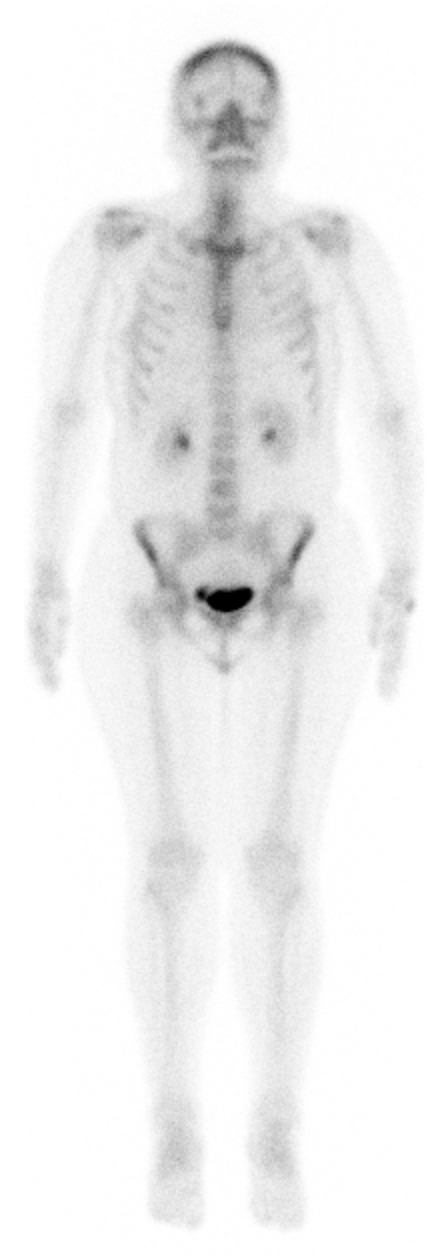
Anterior projection.
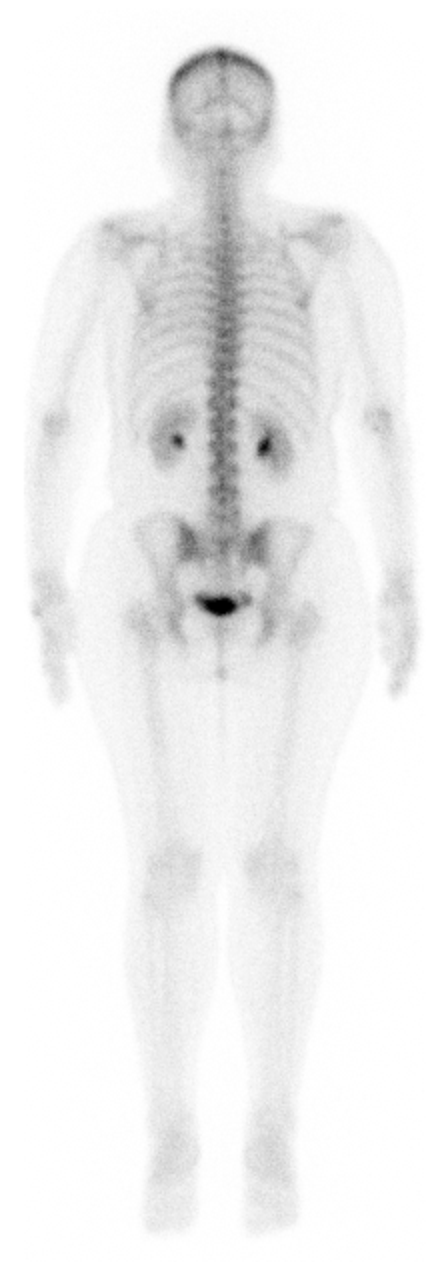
Posterior projection.
Whole-body bone scintigraphy with Tc-99m MDP.
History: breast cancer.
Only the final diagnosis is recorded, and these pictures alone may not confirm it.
Diagnosis: no bone metastases.